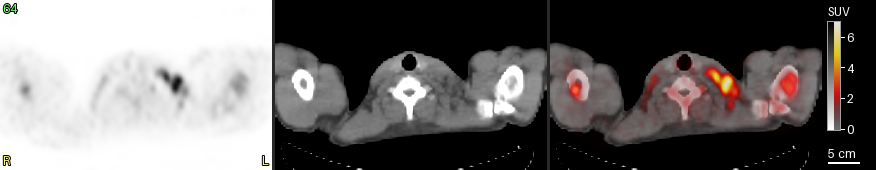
Axial 18F-FDG PET/CT slices; each shows PET in inverted grey, CT and fused PET/CT.
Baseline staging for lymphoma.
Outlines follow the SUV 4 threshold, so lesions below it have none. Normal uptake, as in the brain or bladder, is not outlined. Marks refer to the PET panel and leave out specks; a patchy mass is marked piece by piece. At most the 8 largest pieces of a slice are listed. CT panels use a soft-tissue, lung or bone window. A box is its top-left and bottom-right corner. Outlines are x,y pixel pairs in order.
Slice 64, neck:
- On the left, box (162, 72), (170, 82), SUVmax 5.9
- On the left, box (172, 77), (182, 93), SUVmax 6.9
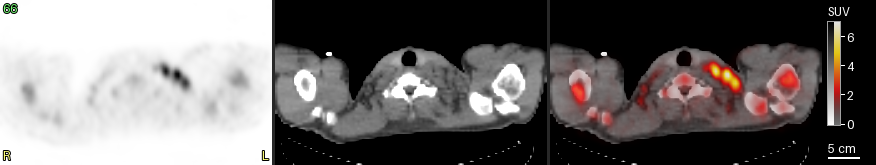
Slice 66, neck:
- On the left, box (162, 65), (170, 75), SUVmax 6.7
- On the left, outline [175,70,172,77,186,88,190,84,179,70], SUVmax 6.9
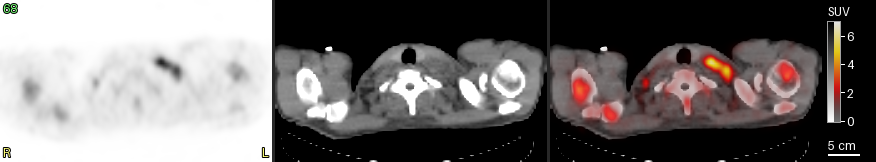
Slice 68, lower neck and thoracic inlet: tumour on the left, outline [160,57,157,64,160,67,171,67,172,72,175,75,180,74,179,67,173,67,169,62,166,62], SUVmax 6.1.
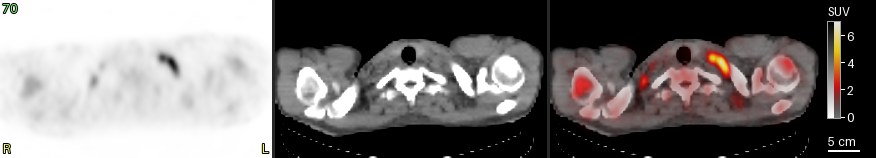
Slice 70, lower neck and thoracic inlet: tumour on the left, outline [160,55,160,60,165,60,177,73,177,63,172,58], SUVmax 6.9.
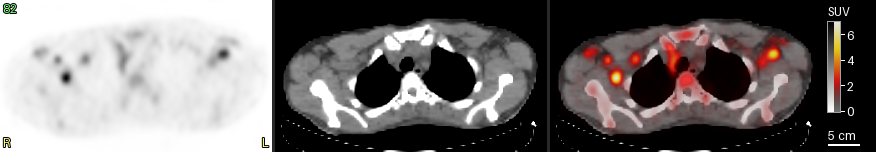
Slice 82, chest:
- In the axilla, on the right, box (62, 72), (70, 82), SUVmax 7.2
- In the axilla, on the left, box (220, 50), (227, 57), SUVmax 5.7
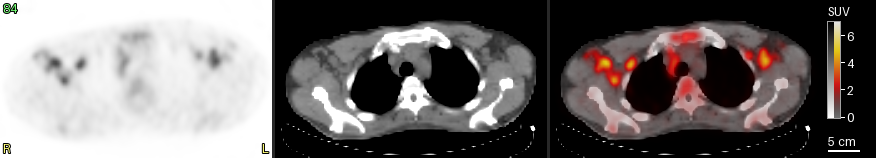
Slice 84, chest:
- In the axilla, on the right, box (50, 60), (60, 68), SUVmax 5.1
- In the axilla, on the right, box (62, 78), (67, 83), SUVmax 4.3
- In the axilla, on the left, box (212, 55), (217, 65), SUVmax 4.7
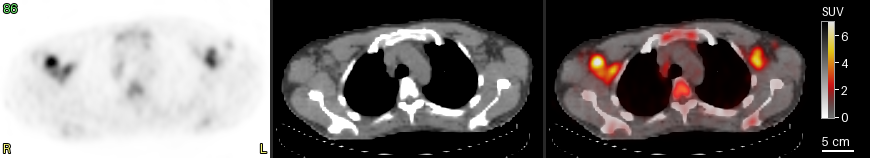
Slice 86, chest:
- In the axilla, on the right, box (45, 55), (58, 68), SUVmax 8.0
- In the axilla, on the left, box (205, 50), (215, 65), SUVmax 5.7
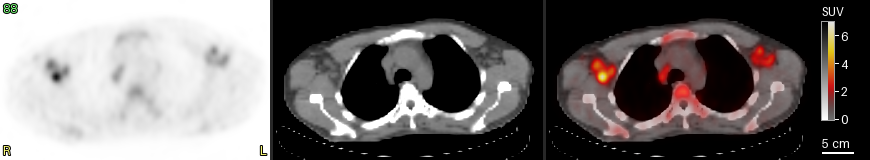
Slice 88, chest: tumour in the axilla, on the right, box (52, 72), (60, 82), SUVmax 6.7.
These slices show tumour from the neck to the chest, partly in the axilla, on both sides; the highest SUV on them is 8.0.
Histology: diffuse large B-cell lymphoma.